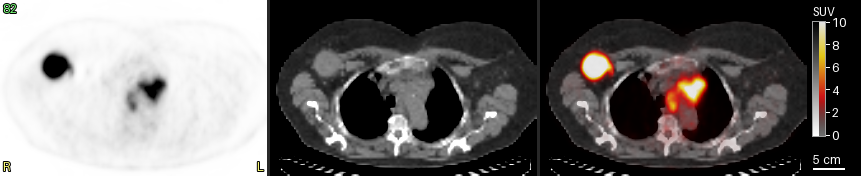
Axial 18F-FDG PET/CT slices; each shows PET in inverted grey, CT and fused PET/CT.
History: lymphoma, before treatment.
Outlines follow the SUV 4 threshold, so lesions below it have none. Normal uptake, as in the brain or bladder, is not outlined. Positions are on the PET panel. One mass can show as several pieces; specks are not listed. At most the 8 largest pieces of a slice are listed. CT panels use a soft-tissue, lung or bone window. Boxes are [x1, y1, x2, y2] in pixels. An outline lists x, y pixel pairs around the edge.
{"slice": 82, "level": "chest", "tumour": [{"place": "in the axilla, on the right", "outline": [54, 51, 41, 61, 41, 71, 54, 82, 68, 71, 73, 74, 74, 67, 63, 54], "suv_max": 17.4}, {"place": "in the mediastinum, on the left", "outline": [153, 77, 151, 82, 143, 79, 138, 82, 137, 91, 127, 95, 127, 104, 133, 112, 137, 109, 135, 96, 140, 92, 145, 99, 154, 105, 158, 104, 160, 96, 165, 92, 165, 79], "suv_max": 12.8}]}
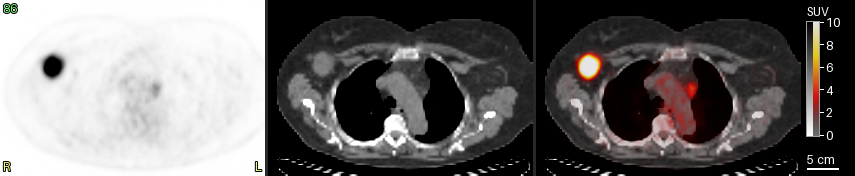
{"slice": 86, "level": "chest", "tumour": [{"place": "in the axilla, on the right", "outline": [49, 54, 43, 60, 41, 69, 49, 79, 56, 79, 64, 70, 64, 60, 56, 54], "suv_max": 16.7}, {"place": "in the mediastinum, on the left", "box": [153, 84, 158, 92], "suv_max": 4.7}]}
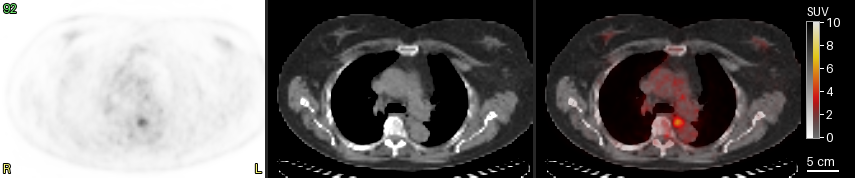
{"slice": 92, "level": "chest", "tumour": [{"place": "in the mediastinum, on the left", "box": [138, 120, 148, 127], "suv_max": 5.6}]}
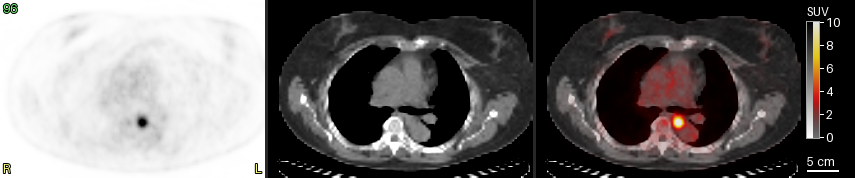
{"slice": 96, "level": "chest", "tumour": [{"place": "in the mediastinum, on the left", "box": [138, 115, 148, 130], "suv_max": 13.3}]}
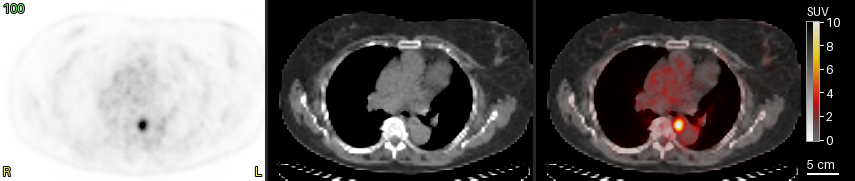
{"slice": 100, "level": "chest", "tumour": [{"place": "in the mediastinum, on the left", "box": [138, 118, 148, 133], "suv_max": 12.7}]}
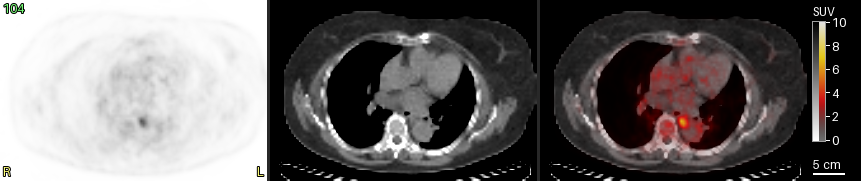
{"slice": 104, "level": "chest", "tumour": [{"place": "in the mediastinum, on the left", "box": [140, 117, 147, 127], "suv_max": 6.8}]}
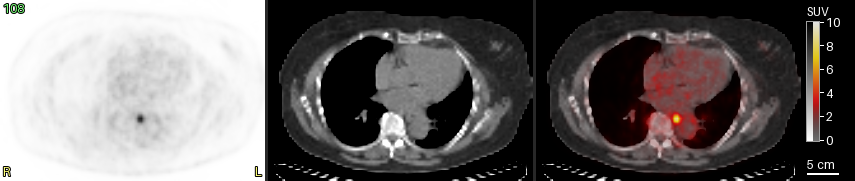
{"slice": 108, "level": "chest", "tumour": [{"place": "in the mediastinum, on the left", "box": [135, 115, 145, 125], "suv_max": 8.9}]}
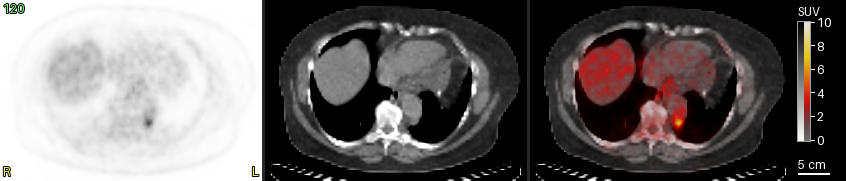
{"slice": 120, "level": "diaphragm", "tumour": [{"place": "on the left", "box": [145, 117, 153, 127], "suv_max": 7.4}]}
On these slices: tumour from the chest to the diaphragm, in the mediastinum and the axilla, on both sides, SUVmax 17.4.
Histology: follicular lymphoma.